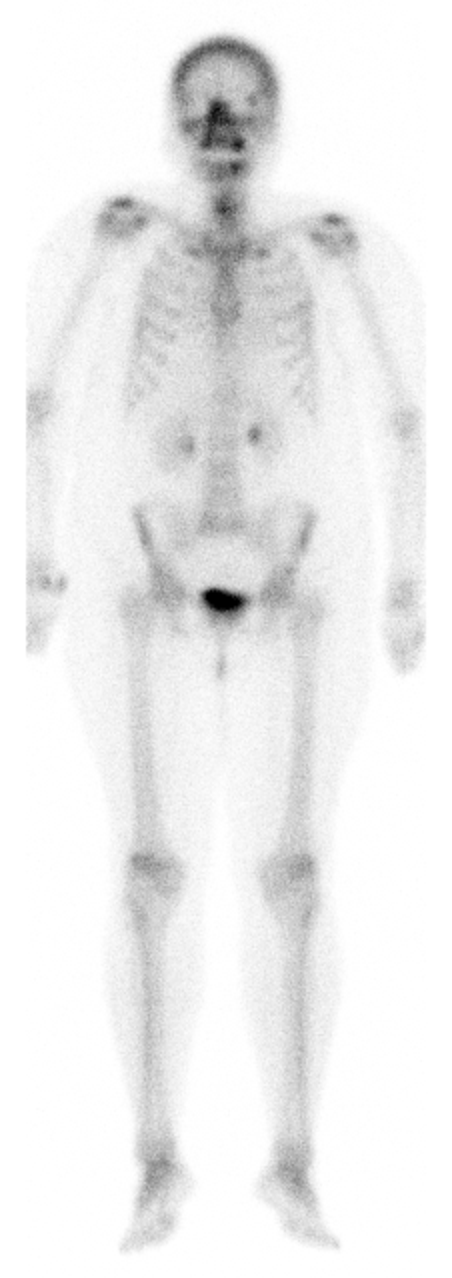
Anterior view.
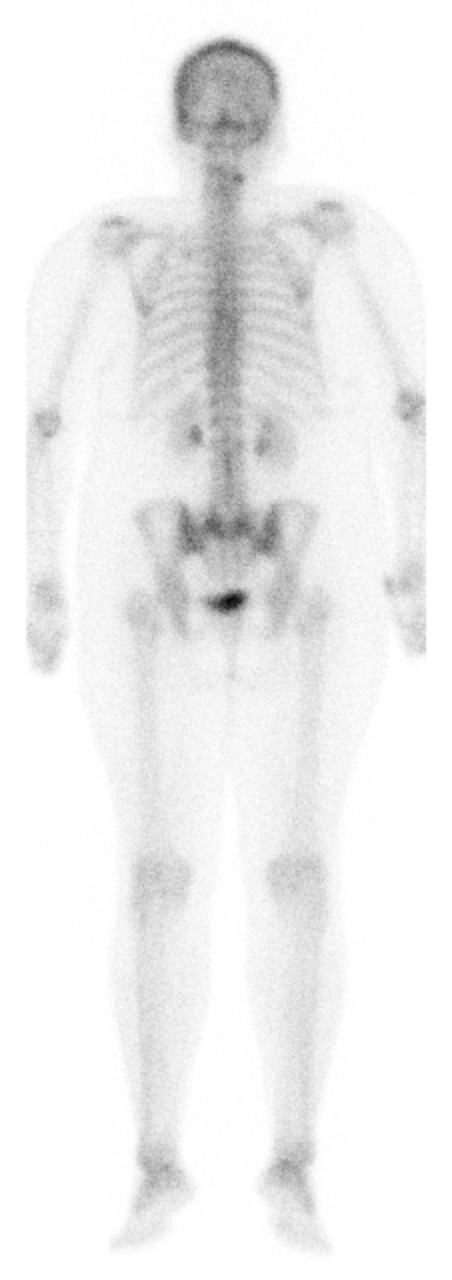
Posterior view.
Whole-body Tc-99m MDP bone scan.
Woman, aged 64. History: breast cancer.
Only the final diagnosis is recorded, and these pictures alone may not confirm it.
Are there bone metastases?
No bone metastases.